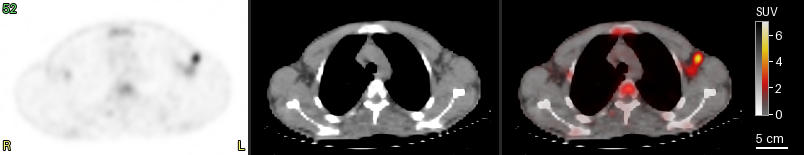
PET/CT with FDG, axial slices, top to bottom.
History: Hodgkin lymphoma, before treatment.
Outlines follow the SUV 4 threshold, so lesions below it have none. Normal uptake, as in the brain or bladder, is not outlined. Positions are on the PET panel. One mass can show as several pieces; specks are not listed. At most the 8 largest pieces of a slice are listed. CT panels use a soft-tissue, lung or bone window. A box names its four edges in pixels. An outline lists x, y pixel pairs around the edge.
Slice 52, chest: tumour in the axilla, on the left, box left=193, top=55, right=198, bottom=63, SUVmax 5.6.
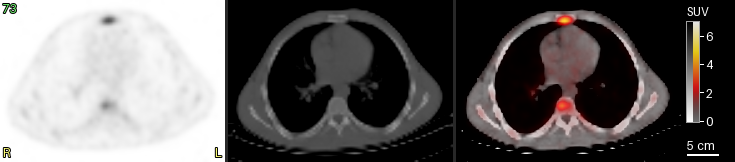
Slice 73, chest: tumour in bone, near the midline, box left=105, top=18, right=112, bottom=22, SUVmax 4.9.
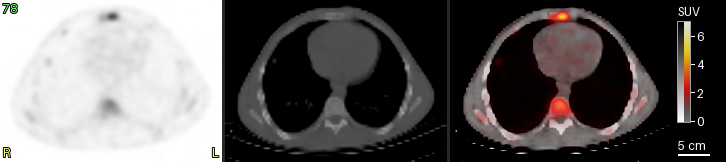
Slice 78, chest: tumour in bone, near the midline, box left=110, top=15, right=117, bottom=20, SUVmax 5.0.
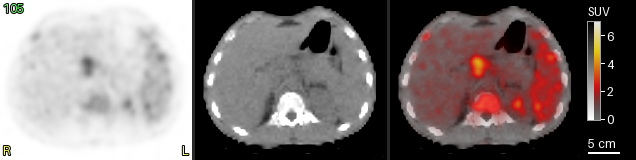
Slice 105, abdomen: tumour on the right, box left=85, top=60, right=92, bottom=67, SUVmax 4.5.
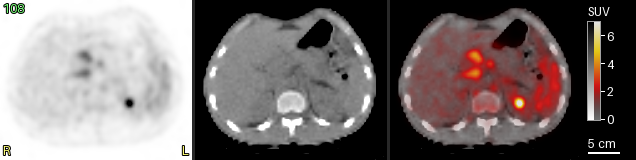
Slice 108, abdomen: tumour on the right, box left=82, top=52, right=87, bottom=58, SUVmax 4.4.
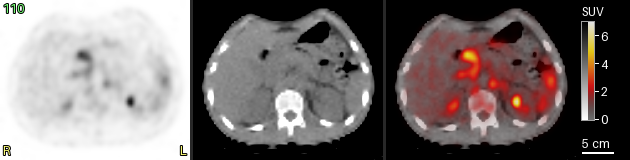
Slice 110, abdomen: tumour on the right, box left=77, top=52, right=90, bottom=60, SUVmax 5.3.
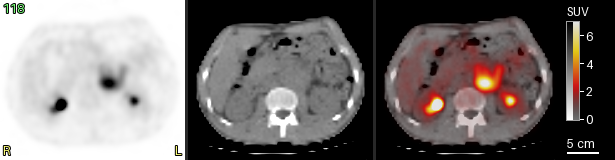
Slice 118, abdomen: tumour on the left, box left=100, top=75, right=118, bottom=90, SUVmax 8.0.
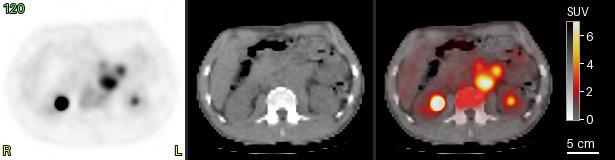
Slice 120, abdomen:
- On the left, box left=100, top=75, right=118, bottom=90, SUVmax 8.1
- On the left, box left=117, top=67, right=125, bottom=75, SUVmax 5.8
These slices show tumour from the chest to the abdomen, on both sides; the highest SUV on them is 8.1.